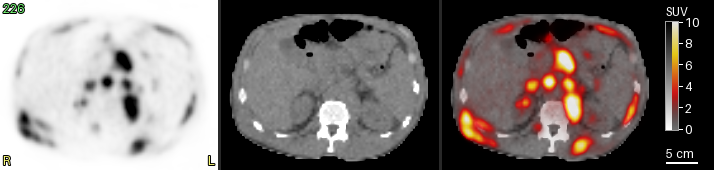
PET/CT with FDG, axial slices, top to bottom.
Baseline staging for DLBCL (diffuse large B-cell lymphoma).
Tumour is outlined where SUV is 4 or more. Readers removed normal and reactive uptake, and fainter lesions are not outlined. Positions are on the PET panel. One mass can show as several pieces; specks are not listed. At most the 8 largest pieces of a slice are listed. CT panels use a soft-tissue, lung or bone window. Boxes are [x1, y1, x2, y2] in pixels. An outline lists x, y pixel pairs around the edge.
{"slice": 226, "level": "abdomen", "tumour": [{"place": "on the right", "outline": [21, 112, 18, 117, 20, 134, 27, 140, 43, 142, 38, 132, 33, 130, 33, 120, 28, 112], "suv_max": 10.4}, {"place": "on the right", "box": [84, 81, 96, 91], "suv_max": 7.3}, {"place": "near the midline", "box": [101, 74, 114, 89], "suv_max": 11.9}, {"place": "on the left", "outline": [114, 51, 112, 68, 131, 74, 134, 67, 129, 54, 126, 51], "suv_max": 12.3}, {"place": "on the left", "outline": [122, 79, 124, 116, 130, 122, 136, 122, 139, 119, 139, 97, 132, 93, 132, 82, 129, 79], "suv_max": 12.7}, {"place": "on the left", "box": [132, 140, 147, 155], "suv_max": 9.0}, {"place": "on the left", "box": [157, 25, 172, 33], "suv_max": 4.8}, {"place": "on the left", "outline": [193, 96, 193, 103, 188, 104, 188, 107, 185, 110, 185, 118, 182, 122, 182, 123, 188, 121, 188, 118, 193, 113, 193, 105, 195, 104, 194, 96], "suv_max": 7.2}]}
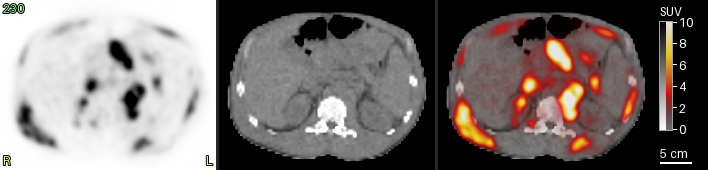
{"slice": 230, "level": "abdomen", "tumour": [{"place": "on the right", "outline": [23, 102, 18, 109, 18, 124, 23, 134, 39, 145, 56, 147, 56, 140, 53, 137, 44, 134, 36, 126, 33, 120, 33, 110], "suv_max": 10.0}, {"place": "on the right", "box": [84, 76, 99, 94], "suv_max": 10.9}, {"place": "on the left", "outline": [109, 41, 107, 50, 112, 61, 125, 71, 132, 71, 135, 68, 135, 59, 130, 55, 127, 46, 122, 41], "suv_max": 12.9}, {"place": "on the left", "outline": [135, 80, 119, 100, 124, 106, 124, 114, 130, 123, 141, 116, 138, 108, 148, 90, 139, 80], "suv_max": 14.5}, {"place": "on the left", "box": [135, 137, 150, 150], "suv_max": 7.3}, {"place": "on the left", "box": [152, 76, 160, 89], "suv_max": 8.0}, {"place": "on the left", "box": [160, 28, 175, 36], "suv_max": 5.4}, {"place": "on the left", "outline": [197, 91, 188, 102, 186, 117, 193, 114, 196, 108, 197, 92], "suv_max": 7.2}]}
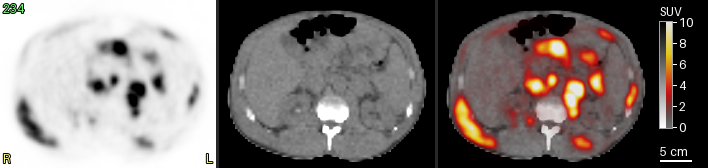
{"slice": 234, "level": "abdomen", "tumour": [{"place": "on the right", "outline": [21, 99, 18, 102, 18, 119, 25, 134, 41, 145, 49, 145, 55, 148, 56, 141, 52, 137, 47, 137, 41, 126, 33, 121, 30, 117, 28, 102], "suv_max": 9.8}, {"place": "mainly on the right, crossing the midline", "outline": [112, 74, 109, 77, 108, 85, 104, 79, 89, 79, 86, 85, 94, 94, 104, 94, 119, 84, 117, 74], "suv_max": 11.1}, {"place": "near the midline", "outline": [115, 38, 112, 41, 100, 43, 99, 53, 110, 53, 118, 59, 129, 61, 130, 47, 121, 38], "suv_max": 13.2}, {"place": "on the left", "outline": [133, 79, 127, 87, 125, 99, 130, 114, 139, 117, 140, 103, 147, 97, 147, 87, 144, 81], "suv_max": 13.0}, {"place": "on the left", "box": [137, 137, 152, 148], "suv_max": 6.0}, {"place": "on the left", "box": [145, 53, 158, 64], "suv_max": 5.9}, {"place": "on the left", "box": [152, 74, 165, 94], "suv_max": 11.2}, {"place": "on the left", "outline": [193, 87, 193, 93, 188, 97, 189, 107, 193, 106, 198, 96, 198, 87], "suv_max": 8.3}]}
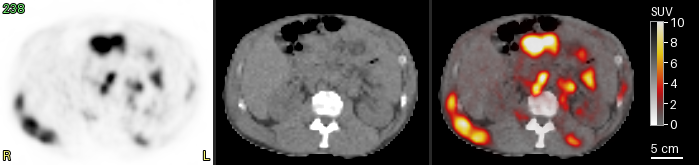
{"slice": 238, "level": "abdomen", "tumour": [{"place": "on the right", "box": [15, 94, 23, 112], "suv_max": 8.0}, {"place": "on the right", "outline": [21, 114, 20, 123, 31, 137, 36, 137, 47, 145, 56, 141, 55, 132, 50, 129, 42, 129, 33, 117], "suv_max": 10.3}, {"place": "on both sides of the midline", "outline": [112, 33, 109, 36, 91, 36, 89, 48, 97, 56, 106, 56, 113, 51, 124, 53, 127, 50, 127, 39, 121, 33], "suv_max": 13.8}, {"place": "near the midline", "outline": [110, 70, 99, 87, 100, 94, 109, 93, 109, 88, 118, 77], "suv_max": 11.7}, {"place": "on the left", "box": [127, 81, 144, 91], "suv_max": 8.3}, {"place": "on the left", "box": [134, 137, 147, 145], "suv_max": 5.9}, {"place": "on the left", "box": [147, 51, 152, 58], "suv_max": 4.7}, {"place": "on the left", "box": [150, 71, 162, 89], "suv_max": 8.5}]}
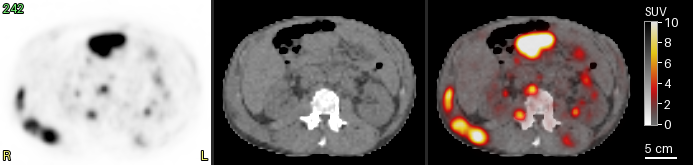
{"slice": 242, "level": "abdomen", "tumour": [{"place": "on the right", "box": [15, 89, 25, 109], "suv_max": 8.9}, {"place": "on the right", "outline": [26, 119, 23, 122, 23, 129, 26, 132, 37, 135, 47, 145, 55, 145, 58, 142, 58, 132, 55, 129, 42, 127, 37, 119], "suv_max": 11.4}, {"place": "near the midline", "outline": [100, 33, 92, 36, 86, 42, 89, 50, 99, 58, 109, 58, 113, 51, 124, 48, 127, 43, 127, 36, 124, 33], "suv_max": 13.2}, {"place": "on the right", "box": [86, 112, 97, 119], "suv_max": 7.1}, {"place": "near the midline", "box": [99, 86, 109, 94], "suv_max": 7.7}]}
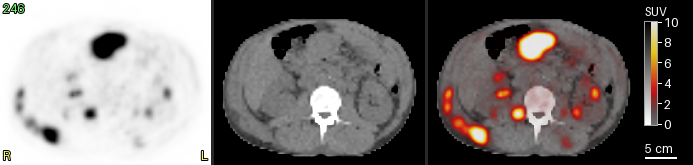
{"slice": 246, "level": "abdomen", "tumour": [{"place": "on the right", "box": [15, 102, 23, 111], "suv_max": 6.2}, {"place": "on the right", "box": [18, 89, 23, 99], "suv_max": 6.5}, {"place": "on the right", "outline": [29, 118, 26, 124, 29, 127, 35, 127, 36, 132, 41, 134, 46, 142, 58, 145, 58, 130, 55, 127, 37, 127, 36, 123], "suv_max": 12.3}, {"place": "on the right", "box": [84, 107, 97, 119], "suv_max": 10.8}, {"place": "near the midline", "outline": [109, 31, 92, 38, 89, 44, 92, 56, 100, 61, 109, 61, 127, 45, 127, 36, 124, 33], "suv_max": 14.2}]}
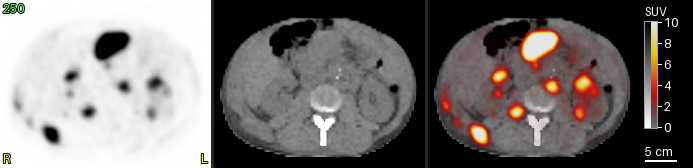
{"slice": 250, "level": "abdomen", "tumour": [{"place": "on the right", "box": [15, 102, 20, 109], "suv_max": 4.9}, {"place": "on the right", "box": [43, 125, 61, 145], "suv_max": 13.3}, {"place": "on the right", "box": [64, 71, 79, 84], "suv_max": 10.4}, {"place": "on the right", "box": [81, 107, 96, 117], "suv_max": 10.5}, {"place": "near the midline", "outline": [107, 31, 94, 41, 94, 58, 97, 61, 103, 61, 109, 69, 109, 68, 109, 60, 122, 53, 130, 45, 130, 34, 124, 31], "suv_max": 15.2}, {"place": "on the left", "box": [117, 81, 130, 94], "suv_max": 9.6}, {"place": "on the left", "box": [147, 76, 165, 92], "suv_max": 9.5}]}
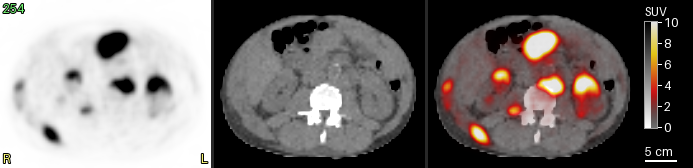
{"slice": 254, "level": "abdomen", "tumour": [{"place": "on the right", "box": [15, 81, 23, 92], "suv_max": 5.9}, {"place": "on the right", "box": [43, 125, 61, 143], "suv_max": 12.0}, {"place": "on the right", "box": [66, 69, 81, 84], "suv_max": 10.4}, {"place": "on the right", "box": [81, 107, 92, 115], "suv_max": 6.9}, {"place": "near the midline", "outline": [112, 31, 99, 36, 94, 44, 97, 56, 102, 61, 111, 61, 130, 45, 130, 37, 124, 31], "suv_max": 15.4}, {"place": "on the left", "outline": [123, 76, 120, 79, 112, 79, 109, 86, 121, 92, 125, 97, 135, 93, 135, 82, 131, 76], "suv_max": 15.6}, {"place": "on the left", "outline": [153, 74, 147, 78, 145, 94, 154, 97, 159, 92, 170, 94, 168, 80, 160, 74], "suv_max": 13.8}]}
These slices show tumour at the level of the abdomen, on both sides; the highest SUV on them is 15.6.